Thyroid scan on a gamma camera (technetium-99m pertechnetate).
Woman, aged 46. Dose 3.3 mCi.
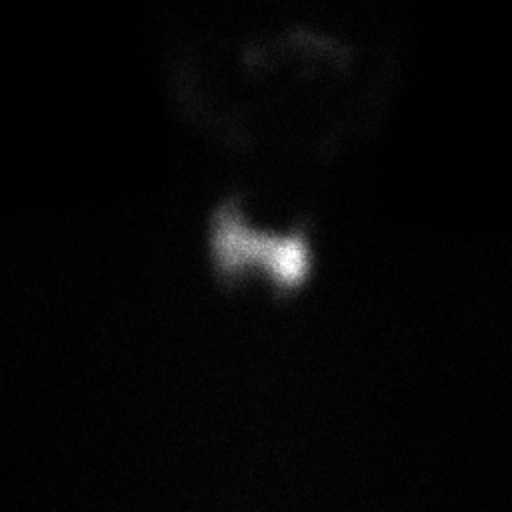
Anterior view.
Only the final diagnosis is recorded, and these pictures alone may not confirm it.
Impression: multinodular goiter.